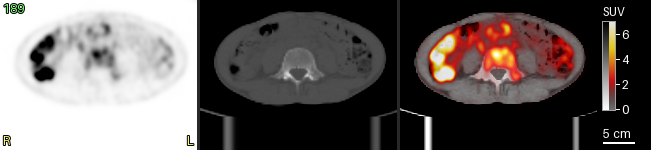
FDG PET/CT cross-sections from the top down: PET, CT and both together.
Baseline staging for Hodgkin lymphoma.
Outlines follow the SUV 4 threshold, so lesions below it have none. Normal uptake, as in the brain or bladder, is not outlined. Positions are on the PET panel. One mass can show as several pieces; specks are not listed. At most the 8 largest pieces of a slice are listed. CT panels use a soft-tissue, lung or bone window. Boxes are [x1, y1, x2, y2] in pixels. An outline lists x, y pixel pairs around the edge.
{"slice": 189, "level": "abdomen", "tumour": [{"place": "in bone, near the midline", "outline": [106, 47, 102, 51, 93, 50, 91, 54, 97, 62, 100, 62, 102, 58, 108, 54], "suv_max": 7.1}, {"place": "on the left", "box": [104, 26, 110, 34], "suv_max": 5.6}, {"place": "in bone, on the left", "box": [108, 56, 113, 65], "suv_max": 4.5}]}
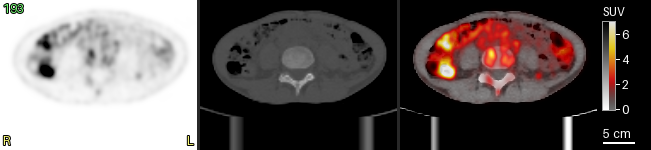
{"slice": 193, "level": "abdomen", "tumour": [{"place": "in bone, on the right", "box": [89, 50, 94, 58], "suv_max": 5.6}]}
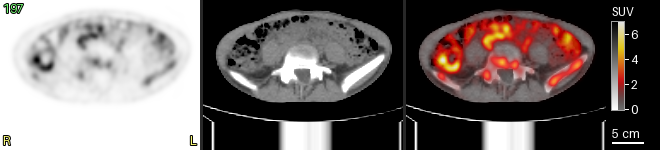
{"slice": 197, "level": "pelvis", "tumour": [{"place": "on the right", "outline": [97, 26, 97, 32, 99, 33, 97, 34, 95, 32, 90, 32, 86, 36, 80, 36, 80, 46, 84, 46, 84, 42, 90, 38, 96, 39, 103, 33, 103, 26], "suv_max": 5.7}, {"place": "on the right", "box": [87, 26, 92, 31], "suv_max": 4.4}]}
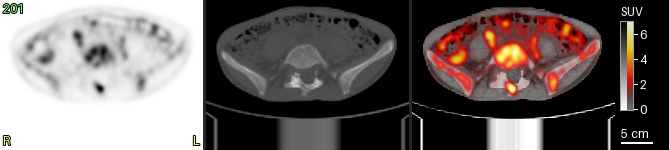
{"slice": 201, "level": "pelvis", "tumour": [{"place": "on the right", "box": [74, 33, 82, 45], "suv_max": 6.0}, {"place": "in bone, near the midline", "outline": [102, 45, 91, 48, 85, 55, 85, 59, 88, 62, 92, 62, 95, 57, 98, 57, 101, 61, 96, 63, 95, 64, 99, 65, 111, 58, 111, 53, 109, 52, 107, 46], "suv_max": 6.8}, {"place": "in bone, near the midline", "box": [96, 84, 104, 93], "suv_max": 7.8}, {"place": "in bone, on the left", "box": [140, 81, 143, 86], "suv_max": 4.5}]}
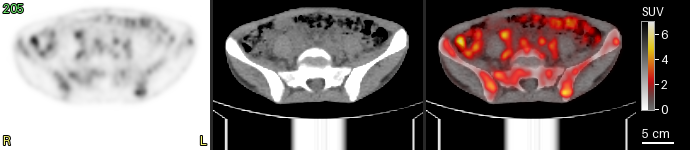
{"slice": 205, "level": "pelvis", "tumour": [{"place": "on the right", "box": [77, 33, 82, 38], "suv_max": 4.9}, {"place": "in bone, on the left", "box": [137, 91, 143, 94], "suv_max": 4.8}]}
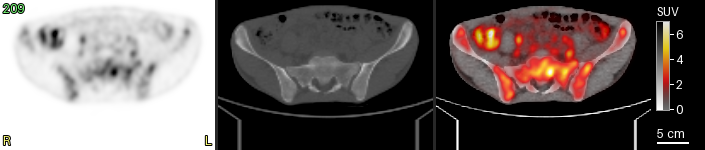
{"slice": 209, "level": "pelvis", "tumour": [{"place": "in bone, near the midline", "outline": [108, 61, 99, 72, 97, 72, 97, 75, 104, 75, 108, 70, 111, 77, 118, 75, 119, 68, 117, 66, 112, 66, 111, 62], "suv_max": 7.3}, {"place": "in bone, on the left", "box": [148, 66, 154, 72], "suv_max": 4.9}]}
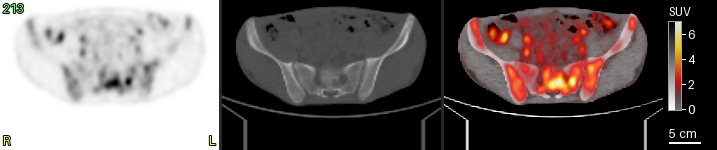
{"slice": 213, "level": "pelvis", "tumour": [{"place": "in bone, near the midline", "box": [103, 77, 121, 89], "suv_max": 7.5}, {"place": "in bone, on the left", "box": [125, 77, 132, 87], "suv_max": 7.2}, {"place": "in bone, on the left", "box": [145, 66, 149, 72], "suv_max": 4.8}]}
On these slices: tumour from the abdomen to the pelvis, mostly in bone, on both sides, SUVmax 7.8.